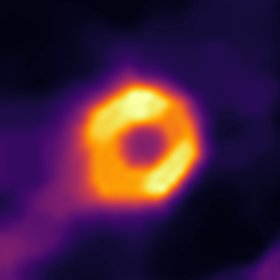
Myocardial perfusion SPECT with Tc-99m sestamibi at rest.
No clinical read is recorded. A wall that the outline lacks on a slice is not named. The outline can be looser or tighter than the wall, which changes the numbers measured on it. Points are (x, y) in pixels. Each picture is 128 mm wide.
Apical short-axis slice.
Anterior wall at (137, 101), lateral wall at (183, 141), inferior wall at (137, 184) and septum at (97, 141).
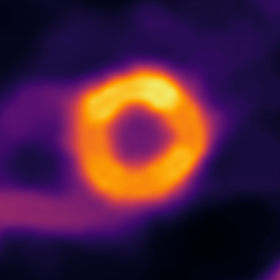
Short axis, mid-ventricle.
Anterior wall at (140, 86), lateral wall at (191, 137), inferior wall at (140, 185) and septum at (90, 137).
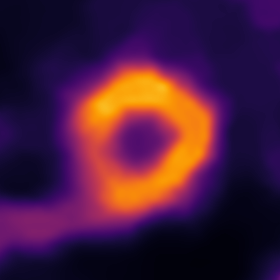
Short axis, basal third.
Anterior wall at (144, 86), lateral wall at (196, 137), inferior wall at (144, 192) and septum at (94, 137).
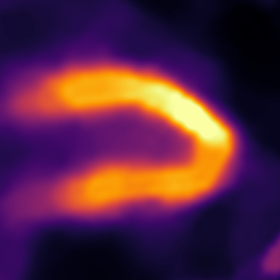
Vertical long axis.
Anterior wall at (126, 86), apex at (212, 140) and inferior wall at (126, 186).
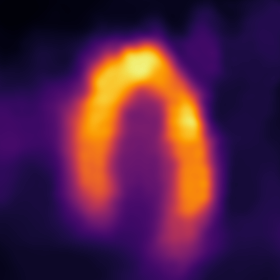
Horizontal long axis.
Apex at (139, 66), lateral wall at (189, 143) and septum at (90, 142).